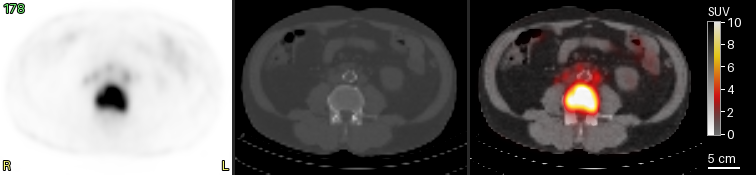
PET/CT with FDG, axial slices, top to bottom.
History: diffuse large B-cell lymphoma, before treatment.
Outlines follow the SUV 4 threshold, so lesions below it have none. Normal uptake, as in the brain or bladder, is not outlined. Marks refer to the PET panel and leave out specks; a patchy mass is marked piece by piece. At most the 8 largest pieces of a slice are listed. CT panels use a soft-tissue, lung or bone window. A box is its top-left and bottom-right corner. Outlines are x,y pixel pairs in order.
Slice 178, abdomen: tumour in bone, near the midline, outline [106,82,95,95,95,107,98,110,126,113,127,93,125,88,116,82], SUVmax 12.7.
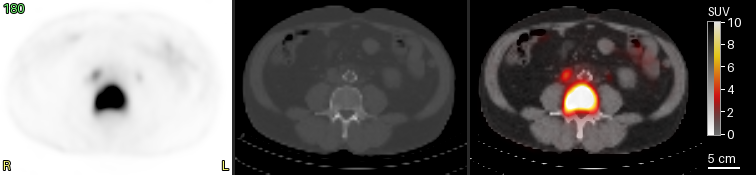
Slice 180, abdomen: tumour on the right, box (95, 72), (100, 77), SUVmax 4.6; in bone, near the midline, outline [106,82,95,93,95,112,98,116,101,113,125,112,127,110,127,93,116,82], SUVmax 19.0.
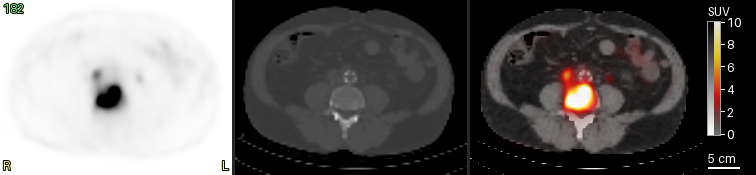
Slice 182, abdomen: tumour on the right, box (92, 70), (100, 80), SUVmax 5.9; in bone, near the midline, outline [111,82,97,88,95,93,95,107,107,113,111,110,119,110,125,104,125,93,122,91,120,83], SUVmax 18.1.
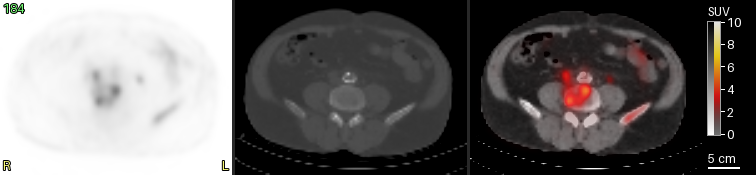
Slice 184, abdomen: tumour in bone, on the right, box (97, 97), (102, 105), SUVmax 4.6; in bone, near the midline, box (112, 87), (120, 95), SUVmax 5.1.
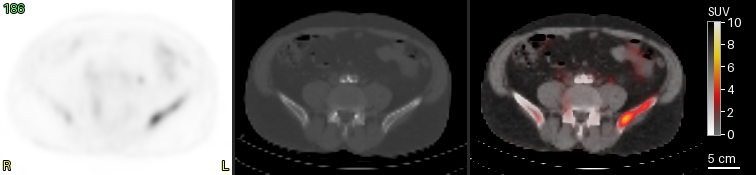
Slice 186, pelvis: tumour in bone, on the left, box (152, 113), (162, 125), SUVmax 6.4.
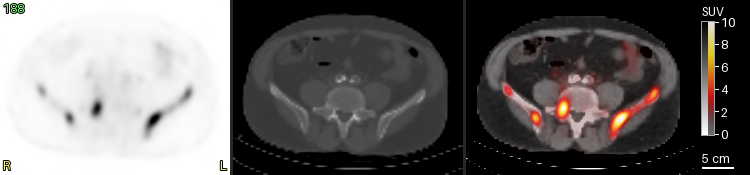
Slice 188, pelvis: tumour in bone, on the right, box (65, 113), (73, 123), SUVmax 7.1; in bone, on the right, box (92, 100), (103, 118), SUVmax 9.7; in bone, on the left, outline [154,112,147,119,145,129,149,133,163,116,161,112], SUVmax 11.8; in bone, on the left, box (182, 90), (192, 100), SUVmax 6.2.
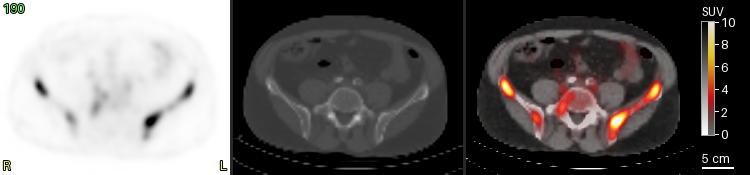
Slice 190, pelvis: tumour in bone, on the right, outline [36,79,34,89,45,98,49,91], SUVmax 10.3; in bone, on the right, box (67, 115), (73, 122), SUVmax 4.7; in bone, on the left, outline [154,112,145,118,143,123,145,137,158,124,162,114], SUVmax 13.5; in bone, on the left, outline [190,83,180,96,181,100,187,100,193,94,195,86], SUVmax 9.5.
On these slices: tumour from the abdomen to the pelvis, in bone, on both sides, SUVmax 19.0.